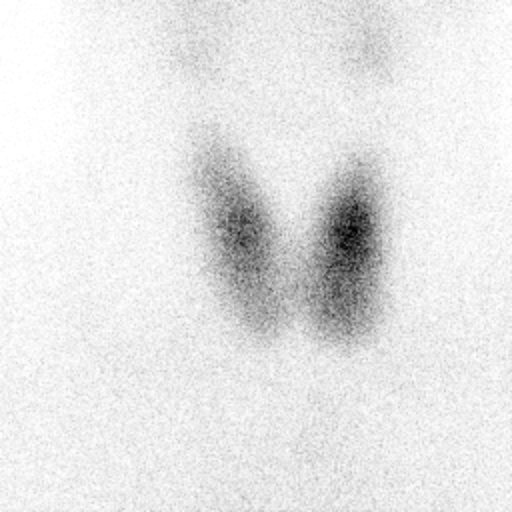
Anterior view.
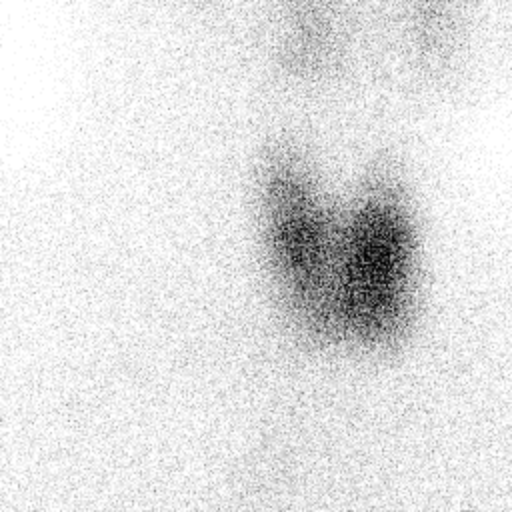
Right anterior oblique view.
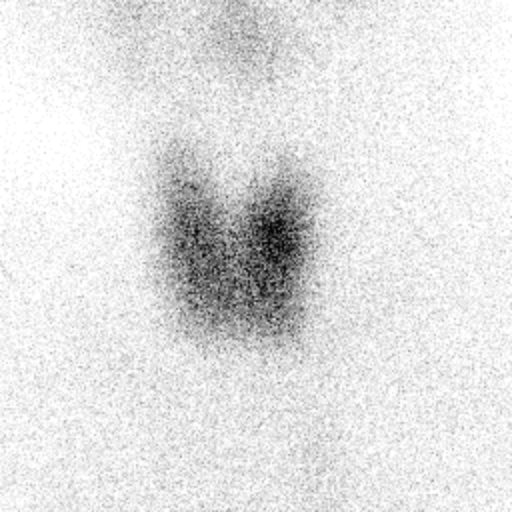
Left anterior oblique view.
Thyroid scan on a gamma camera (technetium-99m pertechnetate).
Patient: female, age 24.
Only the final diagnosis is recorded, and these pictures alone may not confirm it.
Diagnosis: diffuse goiter.